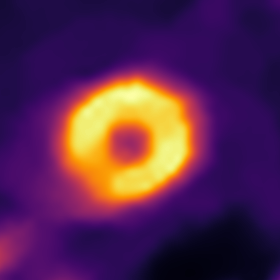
Tc-99m MIBI myocardial perfusion SPECT at rest, CZT camera.
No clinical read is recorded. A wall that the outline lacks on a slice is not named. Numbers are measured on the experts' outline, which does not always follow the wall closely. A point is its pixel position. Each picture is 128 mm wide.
Short axis, apical third.
Anterior wall at (x: 129, y: 98), lateral wall at (x: 175, y: 142), inferior wall at (x: 128, y: 184) and septum at (x: 82, y: 142).
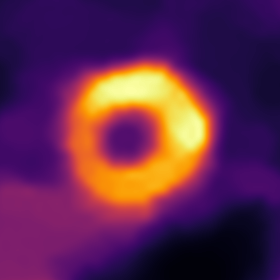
Short axis, mid-ventricle.
Anterior wall at (x: 138, y: 84), lateral wall at (x: 188, y: 137), inferior wall at (x: 138, y: 188) and septum at (x: 82, y: 137).
Mean counts as a share of the ventricle's peak: anterior wall 84%, lateral wall 82%, inferior wall 70% and septum 62%.
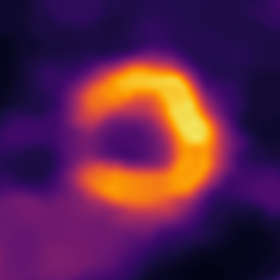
Basal short-axis slice.
Anterior wall at (x: 147, y: 80), lateral wall at (x: 197, y: 135) and inferior wall at (x: 147, y: 193).
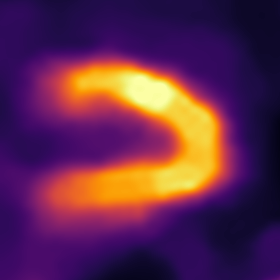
Vertical long-axis slice.
Anterior wall at (x: 133, y: 85), apex at (x: 200, y: 135) and inferior wall at (x: 134, y: 188).
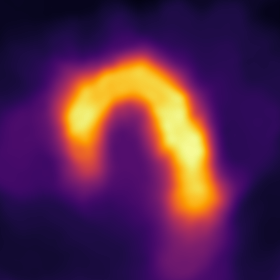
Horizontal long axis.
Apex at (x: 141, y: 78), lateral wall at (x: 187, y: 141) and septum at (x: 81, y: 140).